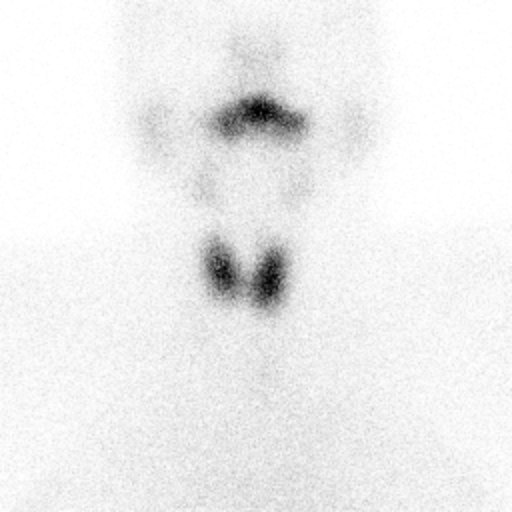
Anterior.
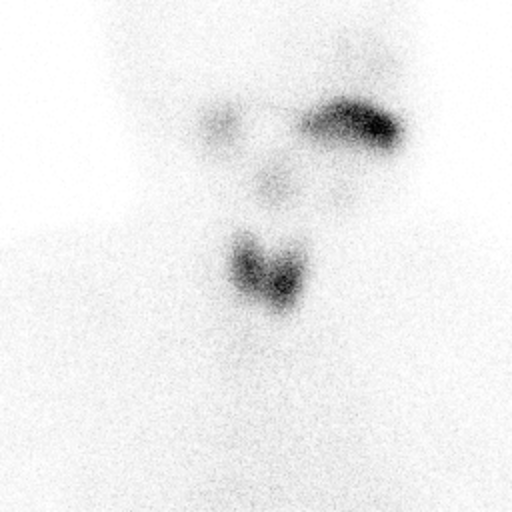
RAO.
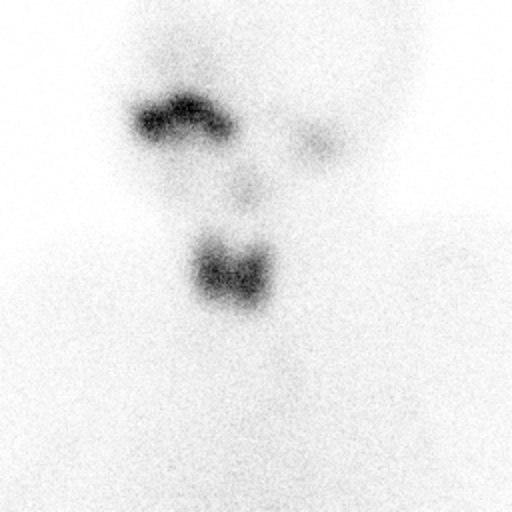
LAO.
Thyroid scan on a gamma camera (technetium-99m pertechnetate).
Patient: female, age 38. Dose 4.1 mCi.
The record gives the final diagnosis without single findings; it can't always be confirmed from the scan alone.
Reported diagnosis: normal (preserved) thyroid gland.